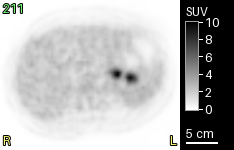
FDG PET cross-sections from the top down.
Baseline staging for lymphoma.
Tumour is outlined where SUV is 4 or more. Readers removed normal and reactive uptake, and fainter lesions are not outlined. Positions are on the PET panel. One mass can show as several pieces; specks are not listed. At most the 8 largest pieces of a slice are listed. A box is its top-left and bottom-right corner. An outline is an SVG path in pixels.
Slice 211, abdomen: tumour on the left, box (109, 69), (122, 79), SUVmax 10.3; on the left, box (124, 71), (139, 84), SUVmax 9.6.
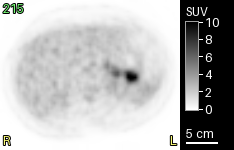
Slice 215, abdomen: tumour on the left, outline M112 66L109 73L115 79L122 76L127 84H136L139 81V74L136 71L125 69L122 71Z, SUVmax 10.4.
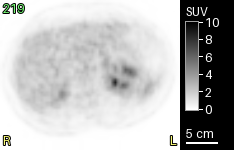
Slice 219, abdomen: tumour on the left, box (122, 66), (137, 76), SUVmax 6.1.
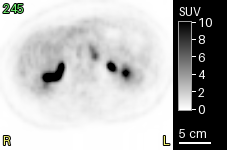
Slice 245, abdomen: tumour near the midline, box (89, 46), (99, 61), SUVmax 7.2.
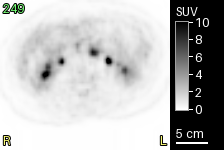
Slice 249, abdomen: tumour near the midline, box (89, 46), (99, 56), SUVmax 9.6.
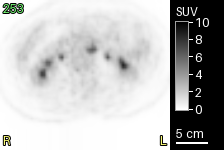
Slice 253, abdomen: tumour near the midline, box (86, 43), (96, 54), SUVmax 6.4.
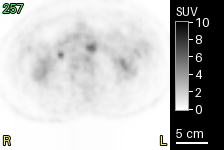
Slice 257, abdomen: tumour near the midline, box (86, 43), (96, 51), SUVmax 5.8.
On these slices: tumour at the level of the abdomen, SUVmax 10.4.
Tissue diagnosis: Hodgkin lymphoma.